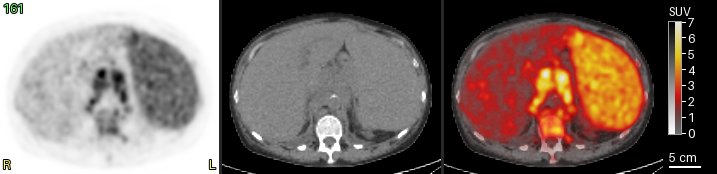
Axial 18F-FDG PET/CT slices; each shows PET in inverted grey, CT and fused PET/CT.
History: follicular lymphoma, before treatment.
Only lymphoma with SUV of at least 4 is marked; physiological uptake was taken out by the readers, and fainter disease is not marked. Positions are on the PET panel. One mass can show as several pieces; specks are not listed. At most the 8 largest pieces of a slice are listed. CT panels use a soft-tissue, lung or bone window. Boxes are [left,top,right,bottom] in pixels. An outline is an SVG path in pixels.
Slice 161, abdomen:
- On the right, outline M101 68L96 73V77L92 84L96 92V96L89 101V105L87 106L88 111L98 102L101 92L110 86L106 81V70Z, SUVmax 7.6
- On the left, outline M113 70L111 72V81L113 83V87L115 92L120 95V101L125 104L127 102V91L122 86L125 83V77L123 73L118 70Z, SUVmax 6.8
- On the left, box [128,32,140,48], SUVmax 5.4
- In the spleen, outline M151 39L153 43L159 45V50L154 55L147 48V44L139 49H134L137 55H132V65L138 69L137 72L145 74L142 77L137 73L135 80L139 84H144L147 90H152L156 94L163 89V96L170 94L173 97L168 102L163 104L162 107L159 104V97L157 96L152 97L150 94H146L142 102L145 105V110L149 118L156 114L157 109L163 111L164 115L158 116L157 119H161L165 125L169 121L164 118V117L172 111L173 123L177 125L180 121L178 117L185 109V104L182 103L177 107L176 106L178 96L173 90L180 85L176 80V73L173 72L171 68L161 67L157 63L160 60L163 63H168L169 56L175 65H179L183 58L178 60L169 50L166 43Z, SUVmax 5.6
- On the left, box [181,65,190,80], SUVmax 4.5
- In the spleen, box [181,113,188,123], SUVmax 4.6
- In the spleen, box [183,87,188,97], SUVmax 4.3
- In the spleen, box [186,96,195,107], SUVmax 4.4
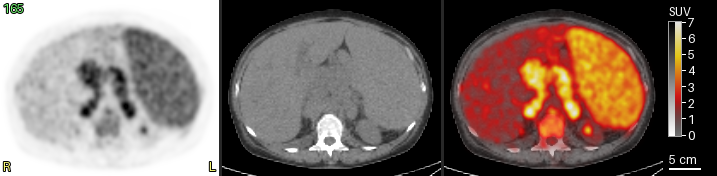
Slice 165, abdomen:
- On both sides of the midline, outline M84 62L79 67L80 78L84 84L94 90V98L82 106L80 115L84 118H89L92 111L96 109L101 97L99 91L101 84L99 80L104 75L106 77L109 72L115 77L113 84L116 85L115 94L121 100V109L127 118H133L135 116V108L127 98V78L123 72L119 68L109 67L107 72L104 73L99 67L96 66L94 62Z, SUVmax 7.6
- In the spleen, outline M129 29L125 37L128 40L129 53L133 55L132 49L134 48L137 55L140 53L145 57L144 61L140 58L134 60L132 68L134 72L138 70L140 71V78L135 79L139 96L145 99L147 97L149 91L142 89L140 87L145 82H149L154 96L151 99L149 108L152 109V106L156 103L159 110L156 114H163L165 106L172 108L173 110L168 114H169L177 111L178 117L174 120L168 116V123L183 125L186 121L191 120L193 116V109V108L189 114L183 113L186 102L183 99L187 96L195 101L193 79L188 81L192 87L189 92L181 91L175 99L169 103L164 97L172 96L175 93L173 88L178 85L181 77H184L185 80L186 79V70L182 73L173 72L169 78L168 86L164 90L163 85L168 78V72L161 68V73L155 70L147 72L150 65L157 63L154 59V52L156 51L152 45L156 38L146 32Z, SUVmax 5.5
- On the left, box [157,41,168,58], SUVmax 4.6
- On the left, outline M175 53L168 62L170 67L174 65H179V58L183 60L179 53Z, SUVmax 4.6
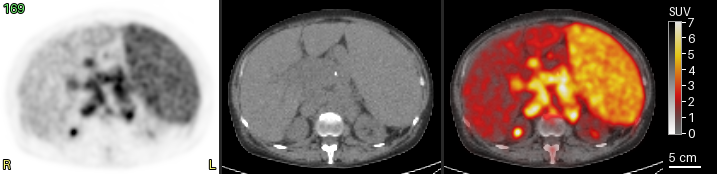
Slice 169, abdomen:
- On the right, box [68,80,77,89], SUVmax 4.6
- On both sides of the midline, mainly on the left, outline M130 26L138 32L142 30L156 32L168 40V44H160L162 50L160 60L154 56L148 58L158 66L160 72L168 66L166 56H176L178 60L182 58L180 68L192 74L188 78L196 86L198 94V96L188 94L192 102L184 108L192 112L190 120L176 118L186 116V112L178 108L186 106V100L178 98L182 94L180 84L174 96L166 92L160 94L158 104L162 108V116L156 112L154 106L148 104L142 86L128 94L130 102H120L114 92L112 84L100 86L106 102L90 116L82 114L94 94L84 84L90 78H96V74L110 76L120 68L130 84H138L132 80V68L128 64L126 48L128 44L132 42L128 36Z, SUVmax 7.2
- On the right, box [86,60,94,67], SUVmax 5.7
- On the left, box [121,108,133,121], SUVmax 7.5
- In the spleen, box [166,101,175,113], SUVmax 4.2
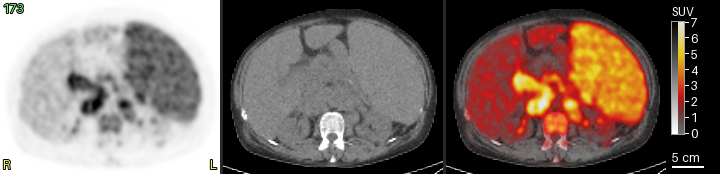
Slice 173, abdomen:
- On the right, outline M72 72L68 75V87L70 90L88 89L92 90L96 94L93 97L84 101L82 104V112L84 114L97 113L104 106V100L107 97L104 87L97 84H92L82 75H78Z, SUVmax 8.0
- Near the midline, box [106,75,111,80], SUVmax 4.5
- On the left, box [118,99,131,111], SUVmax 6.9
- On the left, outline M131 26L126 35L131 40V44H138L140 46L136 48L132 46L128 51V56L130 60L144 58L147 62L142 63L140 67H137L130 61L128 65L130 72L124 74V78L131 85L135 86L136 98L140 102H145V93L150 89L148 82L150 80L160 78L162 85L168 89L171 84L165 80V78L178 77L179 79L174 84V89L169 94L162 96L159 93L160 84L157 85L152 102L159 109V113H165L170 109L178 113L184 112V111L182 110L184 104L182 101L178 104L173 102L171 97L189 96V89L181 83L186 82L189 76L191 75L194 79L193 83L194 84L196 73L191 70L187 77L184 73L188 71V67L182 61L181 65L175 70L171 67L176 64L177 58L184 60V53L179 51L176 55L171 49L164 53L161 51L155 45L156 43L162 46L171 44L175 46L174 41L169 38L156 39L153 36L155 31L146 36V29L143 26Z, SUVmax 5.8
- On the left, box [125,114,131,119], SUVmax 4.5
- In the spleen, box [186,102,196,111], SUVmax 4.6
- In the spleen, box [194,87,199,97], SUVmax 4.2
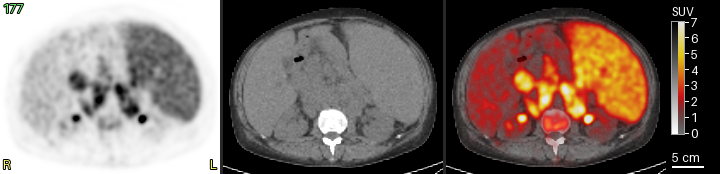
Slice 177, abdomen:
- On the right, box [70,72,87,90], SUVmax 6.4
- On the right, box [84,104,92,116], SUVmax 5.8
- On the right, box [94,84,109,109], SUVmax 8.2
- On the left, outline M116 84L114 86V92L119 98L121 104L127 101L128 102L126 106H123V113L128 118H133L140 112V108L131 97L128 96L129 90L124 85Z, SUVmax 7.6
- On the left, outline M152 30L172 40V46L176 52L178 48H180V58L184 62H180L176 58H172L174 62L172 72L178 74L176 94L188 96H182L180 100H176L170 96H160V102H154V94L160 92L162 94L166 88L164 84H158L154 80H146L142 84L138 82V86H130L132 62L128 60V54L136 44L138 50L148 46L150 50H158L164 54L168 50L166 46L158 48L152 44V40L156 38V34L152 32L146 36L148 32Z, SUVmax 6.2
- On the left, box [131,29,143,43], SUVmax 4.5
- In the spleen, outline M167 101L164 106H162H161L167 111L171 109L184 119H189L193 115L191 106L184 109L172 101Z, SUVmax 4.8
- On the left, outline M187 61L186 69L182 72L186 78L182 84L183 85L189 82V70L193 68L191 62Z, SUVmax 4.7
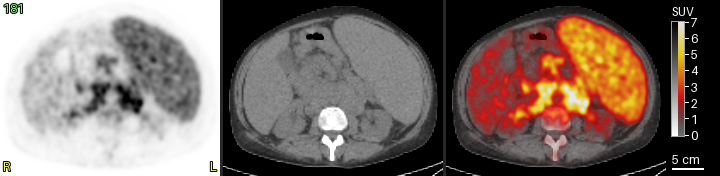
Slice 181, abdomen:
- On the right, box [77,84,83,92], SUVmax 5.4
- On the right, outline M96 82L90 86L94 94V98L84 108L86 113L97 111L100 104H106L104 97L111 88V84L109 82L100 84Z, SUVmax 7.0
- Near the midline, outline M102 56L96 65L100 67H105L106 72L112 74V73L109 69V65L117 61L114 57L111 60H107Z, SUVmax 5.0
- On the left, outline M131 77V84L127 87L123 84H116L113 89L118 94V104L123 111L130 109L133 113L140 114V110L143 106V99L138 91V84L136 80Z, SUVmax 8.6
- On the left, outline M123 21L120 27L116 28V32L130 29L133 33L128 36H116V39L126 49V53L129 51L131 52L128 55L131 63L152 82L153 70L150 69L146 72L143 69V68L148 64H147H142L140 56H147L150 63H157L159 60L157 56L158 55L160 57V63L164 66V69L159 72L162 78V85L170 89L172 87V79L168 75L163 77L162 76L168 72L181 73V68L184 63L182 58L184 56L182 51L177 54V66L173 68L170 63L167 62V58L171 54V44L174 42L172 39H169L167 43L163 35L162 36L159 43V50L156 51L147 38L141 41L140 40L138 34L140 32L144 36L153 38V34L145 28L143 24L136 29L131 24H127L126 21Z, SUVmax 6.2
- On the left, box [142,79,148,89], SUVmax 4.4
- On the left, outline M188 89V92L184 96H181V99L176 101L174 106H171L169 111L183 109L184 116H188V110L191 107V89Z, SUVmax 5.2
- On the left, box [181,68,189,84], SUVmax 4.8
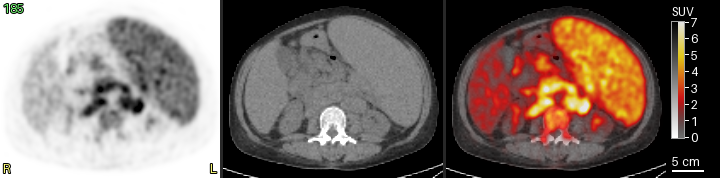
Slice 185, abdomen:
- On both sides of the midline, outline M102 79L96 82L92 94L94 98L92 103L82 111V115L90 116L95 111L106 106L107 101L101 95L116 89L117 87L121 90L123 93L118 101L122 110L130 111L135 115L141 113L145 108L142 98L134 99L131 96L130 86L115 80Z, SUVmax 8.4
- On the left, box [114,19,126,33], SUVmax 5.1
- On the left, outline M134 22H136L138 28L144 26L146 28L144 30L146 34H154L158 36L162 34L164 40L160 46L162 48H164L166 46H172L176 44V50L186 60V66L182 70H180L174 62L172 64L166 60H164V66L166 68H172L176 74H182V76H172L170 78L166 74L160 86L162 94L156 90L152 80H148V92L140 90V86L136 82V66L134 62H130L124 56V52L128 48L136 50V46H140L144 44L142 36L138 34V28L132 30L136 40L130 38V26Z, SUVmax 6.5
- On the left, box [165,81,172,90], SUVmax 4.7
- On the left, box [169,106,182,118], SUVmax 5.1
- On the left, box [176,80,181,89], SUVmax 4.5
- On the left, box [184,74,194,84], SUVmax 4.5
- On the left, outline M186 98L184 101L186 106L189 107L188 120L194 115V104H192Z, SUVmax 4.5
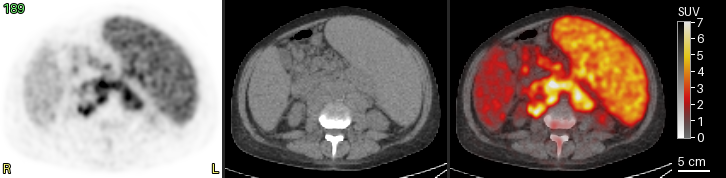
Slice 189, abdomen:
- On the right, box [79,103,96,116], SUVmax 7.6
- Near the midline, outline M102 77L94 81V91L97 95V104L104 103L108 99V92L114 89L121 92L123 95V101L127 108L139 110L143 106L142 101L126 84L123 83L122 80H107Z, SUVmax 8.6
- Near the midline, box [106,24,130,31], SUVmax 4.7
- On the left, outline M150 31V35L157 41V46L161 48L160 51H155L152 48L155 43L152 40L147 42L145 41L147 35L144 33L137 34L134 39L116 38L111 42L114 46H118L120 50H126L129 45H137L142 50L149 48L152 52L147 61L149 63V68L147 70V75H154L155 72L160 68L164 73L162 76L161 89L153 96H154L161 94L164 99H171L176 92V83L188 82L193 78V74L187 75L183 71L184 58L180 56L178 62L171 63L170 64L178 67L176 73L178 74L174 77L176 81L171 82L169 93L166 96V95L167 82L164 78L171 73V69L164 64L169 55L162 56L161 54L168 50L174 49L175 48L167 46H166L169 44L167 41H162L159 38V33Z, SUVmax 5.3
- On the left, outline M132 53L130 58V69L125 70V74L128 77H135L144 87L147 84L145 83V74L143 70L138 72L137 67L135 66V63L138 60V53Z, SUVmax 6.1
- On the left, box [132,27,138,32], SUVmax 4.4
- On the left, box [152,79,157,87], SUVmax 4.9
- On the left, outline M181 84V89L183 91V92H186L187 91L191 95L187 99H185L180 104H179L177 101H174V102L173 103H171L170 104H168L167 106H171V105L172 104L174 107V110L173 111V113H175L176 114V115H177L178 116V118H186L188 116V111L191 109V106L190 105V104L193 102V100L194 99H195V93L193 91V86L191 84H188L185 87L184 86V84Z, SUVmax 5.1
On these slices: tumour at the level of the abdomen, partly in the spleen, on both sides, SUVmax 8.6.